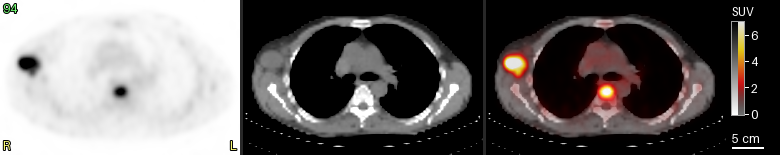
PET/CT with FDG, axial slices, top to bottom.
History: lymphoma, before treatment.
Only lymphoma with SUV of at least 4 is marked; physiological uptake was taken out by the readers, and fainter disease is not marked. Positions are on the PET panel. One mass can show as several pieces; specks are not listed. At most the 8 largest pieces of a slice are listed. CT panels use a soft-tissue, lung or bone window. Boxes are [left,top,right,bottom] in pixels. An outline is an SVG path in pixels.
Slice 94, chest:
- In the axilla, on the right, box [17,57,40,75], SUVmax 12.4
- In bone, near the midline, box [115,87,128,98], SUVmax 8.8
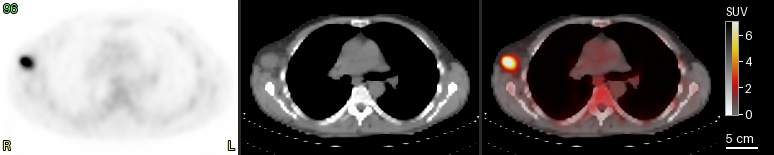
Slice 96, chest: tumour in the axilla, on the right, box [20,57,33,68], SUVmax 10.3.
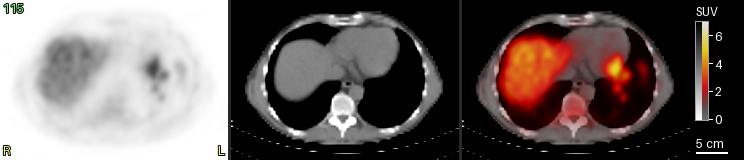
Slice 115, diaphragm: tumour on the left, box [148,60,158,77], SUVmax 5.2.
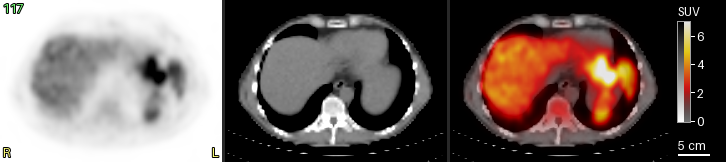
Slice 117, diaphragm:
- In the liver, box [40,90,55,102], SUVmax 4.2
- On the left, outline M148 55L137 66L143 80L150 82L155 87H162L171 77L175 82V87L180 86L182 68L176 62L164 70L157 63V58L154 55Z, SUVmax 8.4
- On the left, box [147,110,157,120], SUVmax 4.9
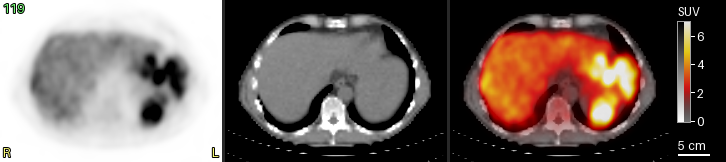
Slice 119, abdomen:
- In the liver, box [32,70,47,95], SUVmax 4.9
- In the liver, box [52,97,60,107], SUVmax 4.3
- On the left, outline M146 52L142 56L141 62L135 60V72L143 80H148L152 87L168 85L178 100L185 94L187 70L176 57H168L160 67L157 63L155 53Z, SUVmax 10.3
- In the spleen, outline M155 92L153 97H148L142 103L140 117L143 125H156L165 114L167 95Z, SUVmax 8.5
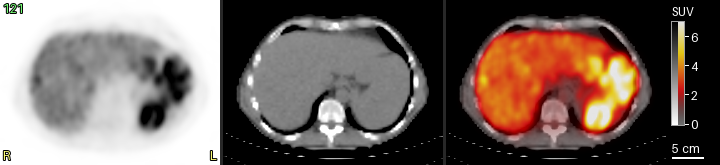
Slice 121, abdomen:
- In the liver, box [32,73,43,88], SUVmax 5.0
- On the left, box [130,62,138,70], SUVmax 4.3
- In the spleen, outline M143 55L140 58L142 74L140 76L143 80L152 79V84L160 92V96L156 100H148L142 104L140 127L146 130H157L165 122L168 109L172 105H179L190 89L188 80L190 71L186 67L180 66V61L176 57H166L162 69L159 72L155 58L152 55Z, SUVmax 10.2
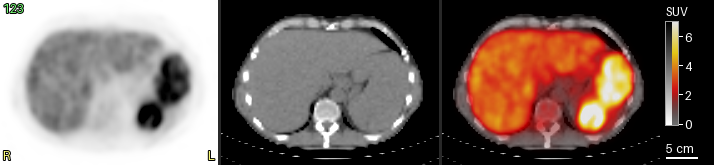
Slice 123, abdomen:
- In the liver, box [30,67,38,87], SUVmax 4.4
- In the liver, box [48,115,60,128], SUVmax 4.3
- In the spleen, outline M171 55L164 57L160 64V74L155 78V99L144 102L138 110V125L142 128L155 130L159 128L163 122V111L179 103L188 92L190 85L188 84V71L180 63V58L177 55Z, SUVmax 11.0
On these slices: tumour from the chest to the abdomen, partly in the spleen, on both sides, SUVmax 12.4.
Tissue diagnosis: DLBCL (diffuse large B-cell lymphoma).